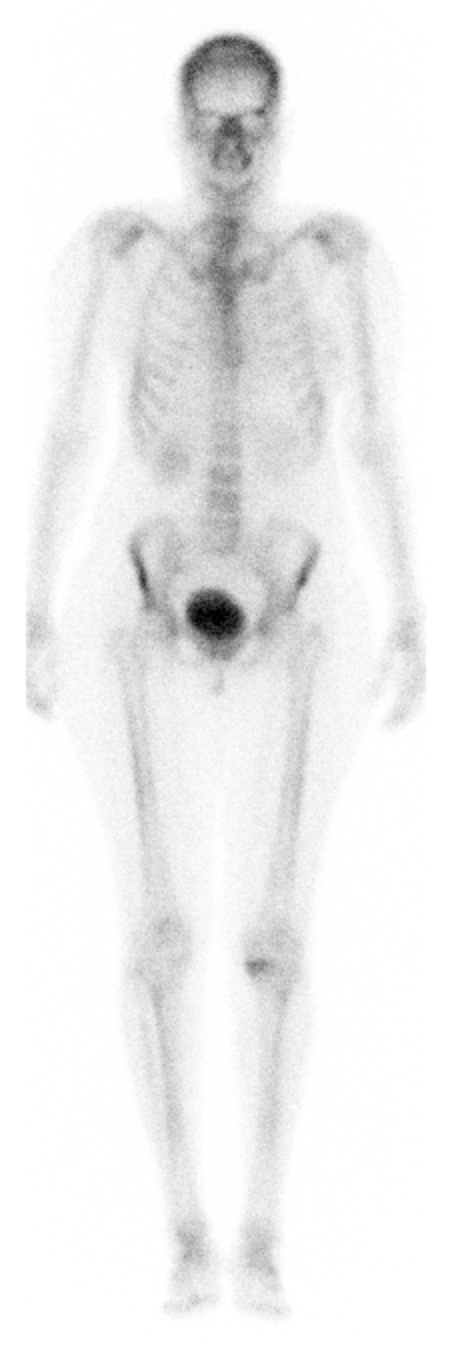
Anterior projection.
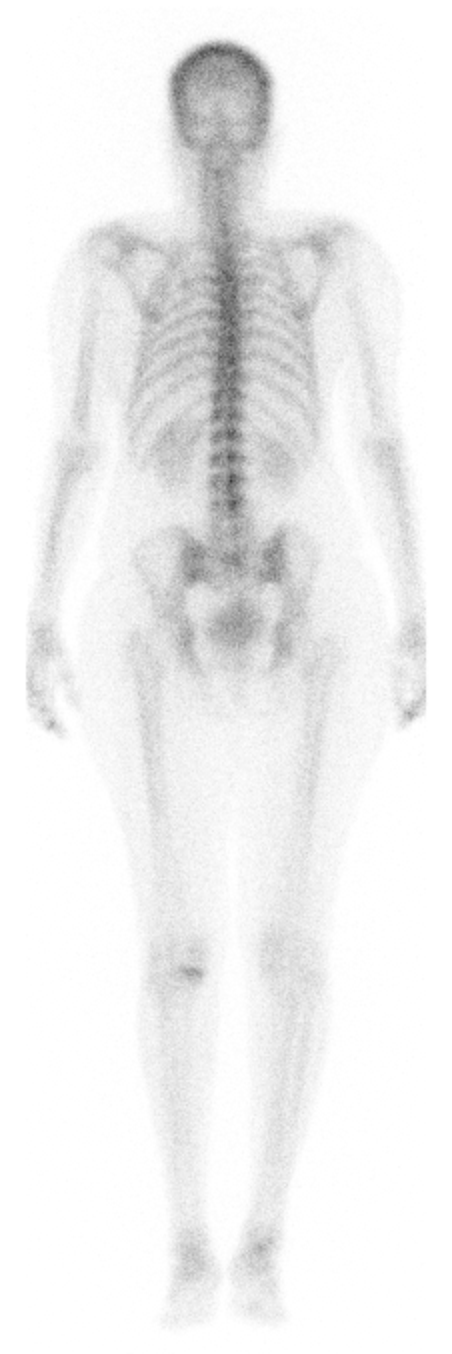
Posterior projection.
Whole-body Tc-99m MDP bone scan.
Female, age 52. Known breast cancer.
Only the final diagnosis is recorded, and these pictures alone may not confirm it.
Final read: no bone metastases.